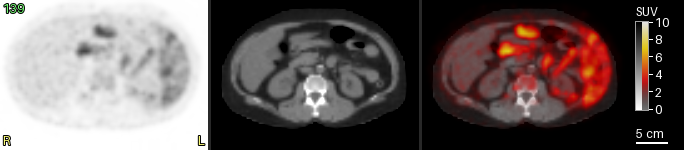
Axial 18F-FDG PET/CT slices; each shows PET in inverted grey, CT and fused PET/CT.
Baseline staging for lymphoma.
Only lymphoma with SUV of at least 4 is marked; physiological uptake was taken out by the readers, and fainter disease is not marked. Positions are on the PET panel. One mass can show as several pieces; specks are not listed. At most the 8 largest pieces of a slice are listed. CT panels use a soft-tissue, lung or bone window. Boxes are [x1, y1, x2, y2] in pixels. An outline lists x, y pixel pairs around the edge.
{"slice": 139, "level": "abdomen", "tumour": [{"place": "on the right", "outline": [84, 42, 78, 48, 78, 55, 99, 52], "suv_max": 7.4}, {"place": "near the midline", "box": [95, 25, 115, 38], "suv_max": 7.1}, {"place": "on the left", "box": [140, 50, 153, 65], "suv_max": 5.0}, {"place": "on the left", "box": [160, 50, 165, 55], "suv_max": 4.3}, {"place": "on the left", "box": [160, 57, 165, 62], "suv_max": 4.1}, {"place": "on the left", "box": [160, 60, 175, 78], "suv_max": 6.0}, {"place": "on the left", "outline": [168, 85, 163, 93, 163, 105, 173, 102, 171, 94, 174, 90, 177, 90, 176, 95, 180, 95, 177, 85, 172, 87], "suv_max": 5.4}, {"place": "on the left", "box": [165, 32, 175, 45], "suv_max": 5.5}]}
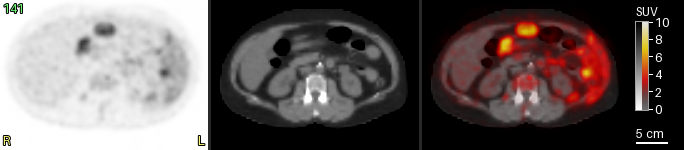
{"slice": 141, "level": "abdomen", "tumour": [{"place": "on the right", "box": [78, 37, 90, 55], "suv_max": 7.8}, {"place": "near the midline", "box": [95, 23, 115, 38], "suv_max": 7.5}, {"place": "on the left", "box": [156, 50, 160, 55], "suv_max": 4.8}, {"place": "on the left", "box": [160, 65, 173, 78], "suv_max": 7.4}, {"place": "on the left", "box": [168, 35, 170, 42], "suv_max": 4.8}]}
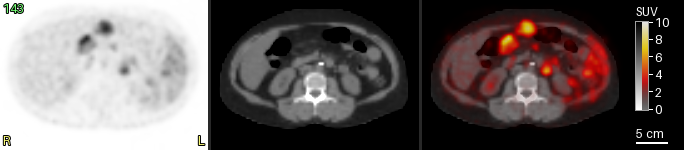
{"slice": 143, "level": "abdomen", "tumour": [{"place": "on the right", "box": [78, 35, 95, 52], "suv_max": 8.8}, {"place": "near the midline", "box": [95, 20, 113, 35], "suv_max": 8.4}, {"place": "on the left", "box": [163, 70, 170, 75], "suv_max": 4.8}]}
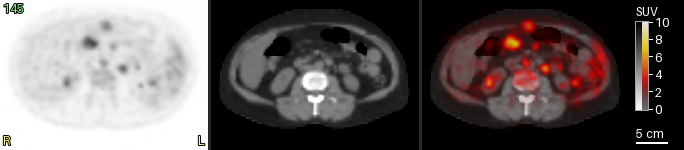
{"slice": 145, "level": "abdomen", "tumour": [{"place": "on the right", "box": [83, 37, 98, 48], "suv_max": 7.5}, {"place": "near the midline", "box": [103, 23, 110, 30], "suv_max": 4.9}]}
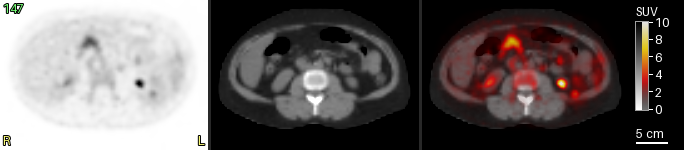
{"slice": 147, "level": "abdomen", "tumour": [{"place": "on the right", "box": [83, 35, 98, 48], "suv_max": 7.2}]}
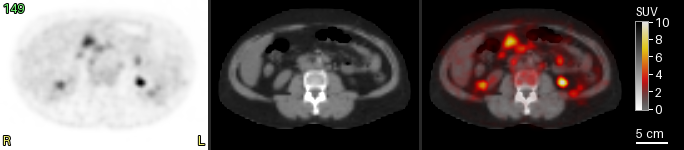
{"slice": 149, "level": "abdomen", "tumour": [{"place": "on the right", "box": [83, 35, 95, 48], "suv_max": 8.3}, {"place": "near the midline", "box": [95, 47, 103, 52], "suv_max": 4.8}]}
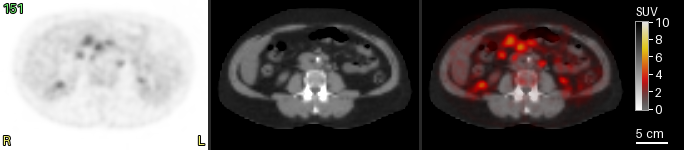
{"slice": 151, "level": "abdomen", "tumour": [{"place": "on the right", "box": [83, 35, 93, 45], "suv_max": 5.6}, {"place": "near the midline", "box": [95, 43, 103, 50], "suv_max": 5.8}]}
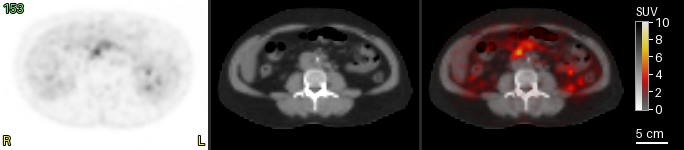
{"slice": 153, "level": "abdomen", "tumour": [{"place": "near the midline", "box": [93, 45, 100, 55], "suv_max": 6.3}, {"place": "near the midline", "box": [103, 42, 110, 48], "suv_max": 4.5}]}
On these slices: tumour at the level of the abdomen, on both sides, SUVmax 8.8.
Histology: Hodgkin lymphoma.